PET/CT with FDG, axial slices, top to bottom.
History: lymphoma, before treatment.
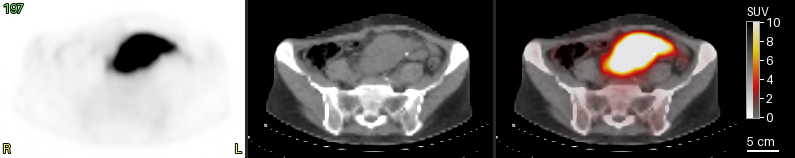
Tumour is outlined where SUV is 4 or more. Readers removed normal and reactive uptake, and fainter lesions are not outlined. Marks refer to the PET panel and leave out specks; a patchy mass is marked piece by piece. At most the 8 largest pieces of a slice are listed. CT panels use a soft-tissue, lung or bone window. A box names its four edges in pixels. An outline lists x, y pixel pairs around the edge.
Slice 197, pelvis: tumour mainly on the left, crossing the midline, outline [133, 33, 117, 46, 115, 54, 107, 61, 107, 69, 113, 73, 135, 75, 142, 73, 144, 70, 150, 70, 164, 55, 172, 55, 178, 51, 178, 46, 172, 40, 162, 35], SUVmax 18.8.
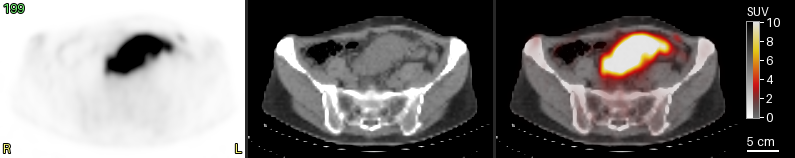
Slice 199, pelvis: tumour on both sides of the midline, outline [135, 33, 123, 40, 111, 55, 105, 58, 105, 75, 116, 75, 118, 78, 124, 78, 147, 68, 164, 53, 172, 53, 175, 50, 175, 46, 167, 38, 152, 33], SUVmax 18.4.
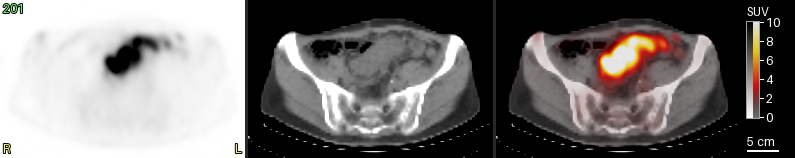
Slice 201, pelvis: tumour on both sides of the midline, outline [133, 35, 113, 53, 108, 53, 105, 56, 103, 63, 108, 75, 124, 78, 143, 64, 147, 50, 157, 53, 161, 43, 166, 48, 170, 47, 169, 40, 159, 40, 149, 35], SUVmax 15.6.
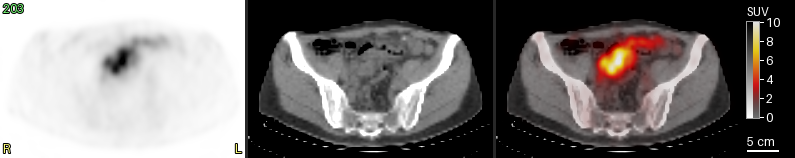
Slice 203, pelvis: tumour near the midline, outline [133, 40, 131, 45, 123, 45, 115, 51, 114, 55, 108, 55, 102, 61, 103, 68, 110, 75, 122, 75, 132, 65, 135, 65, 140, 41], SUVmax 10.9; on the left, box left=145, top=40, right=148, bottom=45, SUVmax 4.2.
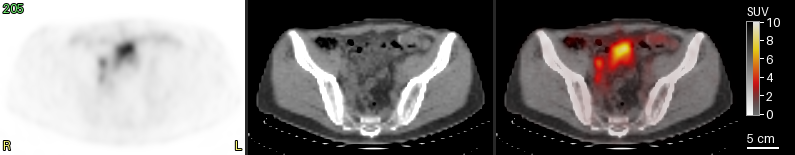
Slice 205, pelvis: tumour on the right, box left=100, top=60, right=105, bottom=67, SUVmax 5.0; near the midline, outline [124, 42, 115, 48, 116, 66, 135, 57, 135, 43], SUVmax 8.6.
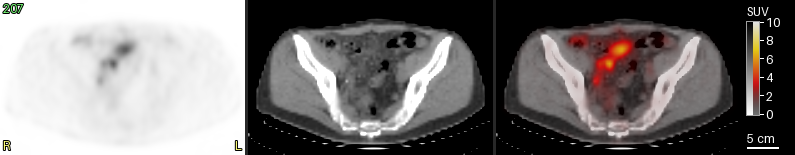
Slice 207, pelvis: tumour on the right, box left=103, top=58, right=118, bottom=68, SUVmax 6.5; near the midline, outline [127, 42, 117, 46, 115, 52, 119, 59, 134, 49], SUVmax 6.4.
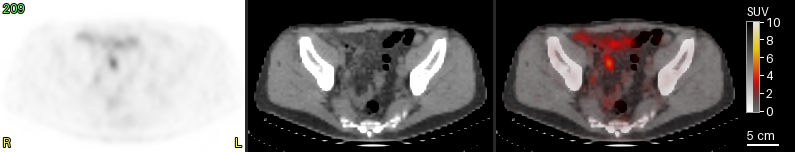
Slice 209, pelvis: tumour on the right, box left=110, top=60, right=115, bottom=67, SUVmax 5.1.
These slices show tumour at the level of the pelvis, on both sides; the highest SUV on them is 18.8.
Tissue diagnosis: DLBCL (diffuse large B-cell lymphoma).